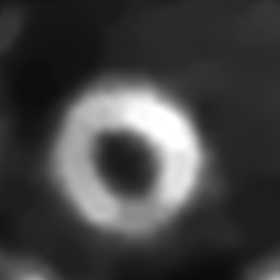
Cardiac SPECT, 99mTc-sestamibi.
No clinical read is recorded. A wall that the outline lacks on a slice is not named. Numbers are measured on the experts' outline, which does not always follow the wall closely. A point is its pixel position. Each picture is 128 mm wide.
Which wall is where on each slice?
Apical short-axis slice.
Anterior wall at (x: 131, y: 105), lateral wall at (x: 183, y: 154), inferior wall at (x: 131, y: 218) and septum at (x: 71, y: 154).
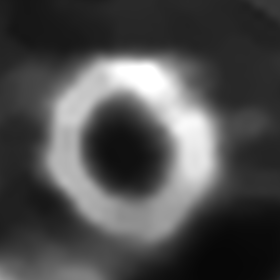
Short axis, mid-ventricle.
Anterior wall at (x: 134, y: 75), lateral wall at (x: 198, y: 146), inferior wall at (x: 134, y: 222) and septum at (x: 62, y: 147).
Mean counts as a share of the ventricle's peak: anterior wall 64%, lateral wall 66%, inferior wall 50% and septum 56%.
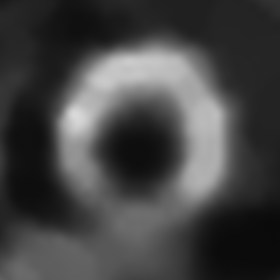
Basal short-axis slice.
Anterior wall at (x: 143, y: 67), lateral wall at (x: 209, y: 144), inferior wall at (x: 143, y: 229) and septum at (x: 74, y: 144).
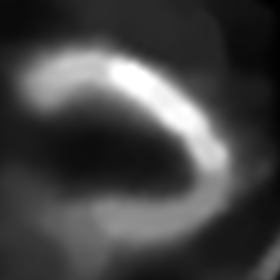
Vertical long-axis slice.
Anterior wall at (x: 132, y: 78), apex at (x: 210, y: 149) and inferior wall at (x: 133, y: 224).
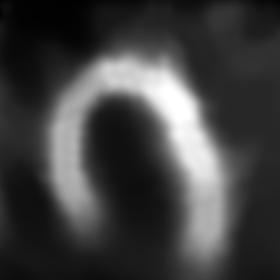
Horizontal long-axis slice.
Apex at (x: 130, y: 72), lateral wall at (x: 198, y: 152) and septum at (x: 64, y: 151).